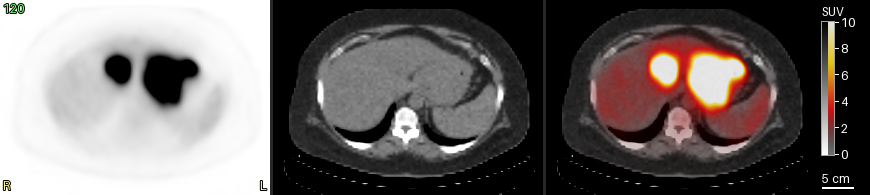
PET/CT with FDG, axial slices, top to bottom.
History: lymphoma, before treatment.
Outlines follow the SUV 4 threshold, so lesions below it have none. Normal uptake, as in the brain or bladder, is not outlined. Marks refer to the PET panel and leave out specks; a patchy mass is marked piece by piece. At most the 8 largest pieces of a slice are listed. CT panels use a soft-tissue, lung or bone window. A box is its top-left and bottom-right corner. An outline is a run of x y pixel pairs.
Slice 120, abdomen:
- On the right, outline 116 50 102 61 102 74 116 88 126 88 133 79 135 63 132 55, SUVmax 27.3
- On the left, outline 151 50 145 53 142 59 140 84 142 89 158 110 179 108 183 104 185 89 200 77 200 66 187 55 174 55 164 50, SUVmax 23.5
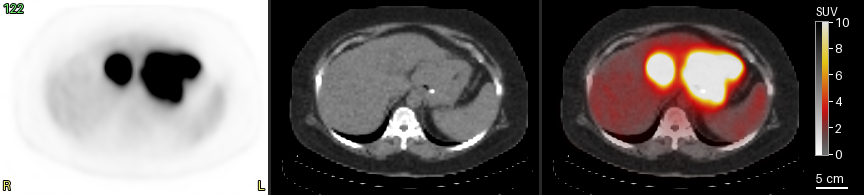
Slice 122, abdomen: tumour on both sides of the midline, mainly on the left, outline 149 47 140 56 137 67 135 66 133 53 127 50 109 52 103 60 103 75 118 90 127 90 134 83 137 83 156 105 177 108 185 100 185 89 203 72 203 63 192 52 174 50 172 47, SUVmax 29.9.
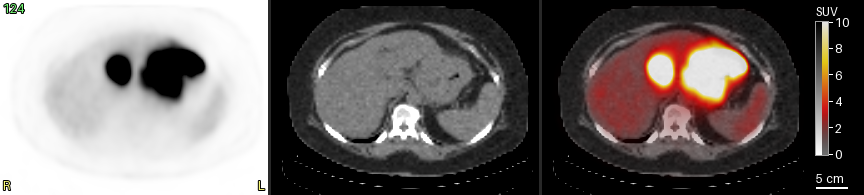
Slice 124, abdomen:
- On the right, outline 116 50 108 55 103 70 111 85 118 90 125 90 133 82 133 56 125 50, SUVmax 29.3
- On the left, outline 166 40 145 51 143 61 138 68 138 87 146 95 166 105 177 105 185 95 185 89 205 75 205 60 195 50 175 40, SUVmax 31.1
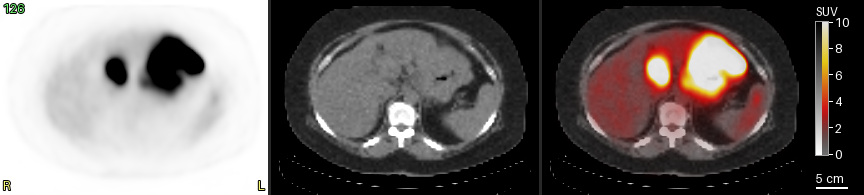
Slice 126, abdomen:
- On the right, outline 114 52 105 58 103 72 105 79 119 90 128 84 130 73 125 55, SUVmax 23.0
- On the left, outline 162 32 148 45 143 68 138 75 138 85 141 90 146 90 159 98 172 100 189 80 199 78 205 72 205 60 180 35, SUVmax 32.8
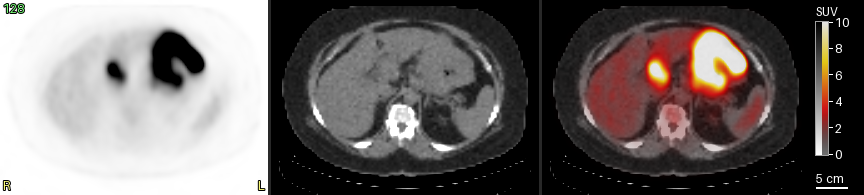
Slice 128, abdomen:
- On the right, outline 111 57 105 63 105 74 113 85 121 88 128 79 128 73 118 58, SUVmax 15.3
- On the left, outline 161 30 150 41 148 70 150 71 150 87 153 90 162 88 169 93 179 93 185 87 186 78 197 78 203 74 205 60 182 32, SUVmax 34.2
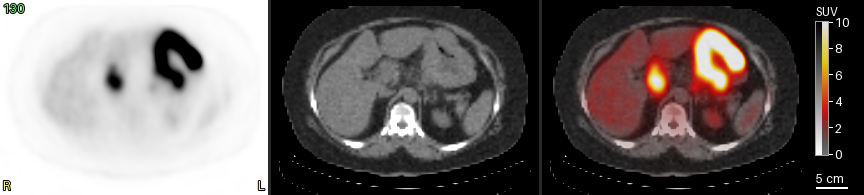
Slice 130, abdomen:
- On the right, outline 114 63 108 65 108 71 105 73 105 87 111 93 121 93 125 87 125 78, SUVmax 11.2
- On the left, outline 164 27 153 38 153 43 150 46 150 52 153 54 153 77 169 85 174 93 182 93 188 84 188 76 185 74 199 73 203 69 203 56 182 32 174 30 172 27, SUVmax 31.4
On these slices: tumour at the level of the abdomen, on both sides, SUVmax 34.2.
Histology: diffuse large B-cell lymphoma.